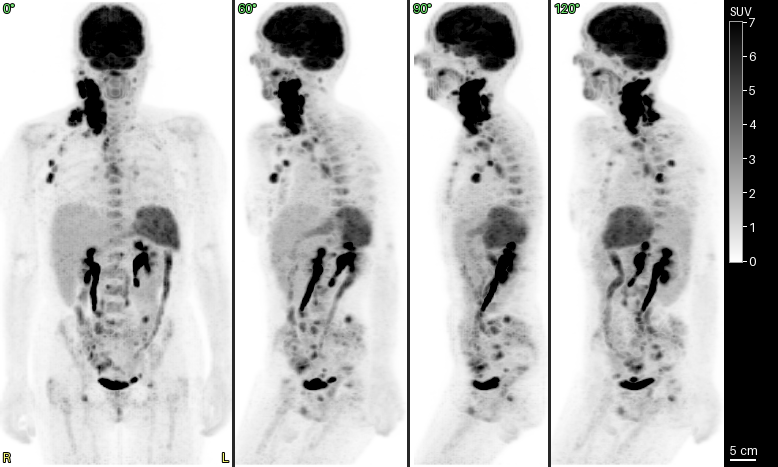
Whole-body FDG PET MIP from 4 directions, grey scale SUV 0 to 7.
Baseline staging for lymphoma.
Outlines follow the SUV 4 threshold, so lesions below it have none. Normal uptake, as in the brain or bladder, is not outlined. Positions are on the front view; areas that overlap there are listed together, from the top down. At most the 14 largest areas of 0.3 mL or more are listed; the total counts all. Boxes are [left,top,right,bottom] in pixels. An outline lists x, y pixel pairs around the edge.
1. Outline [85, 78, 77, 82, 76, 87, 79, 89, 79, 97, 85, 100, 85, 107, 71, 110, 68, 126, 79, 125, 83, 117, 86, 117, 87, 126, 89, 128, 86, 131, 92, 130, 97, 137, 103, 131, 106, 134, 104, 108, 106, 105, 96, 81]: from the neck to the thoracic inlet, on the right, 123 mL, SUVmax 18.6.
2. Box [104,138,109,149]: in the mediastinum, on the right, 2.0 mL, SUVmax 6.7.
3. Box [49,161,55,166]: in the axilla, on the right, 0.9 mL, SUVmax 6.7.
4. Box [109,164,117,174]: in the mediastinum, near the midline, 1.5 mL, SUVmax 5.6.
5. Box [46,172,55,184]: in the axilla, on the right, 2.5 mL, SUVmax 9.4.
Total metabolic tumour volume (TMTV) 130 mL; SUVmax 18.6. Single readers measured 129 mL to 282 mL. Diffuse uptake in the spleen. Readers differed on counting it; the agreed volume leaves it out.
Tissue diagnosis: Hodgkin lymphoma.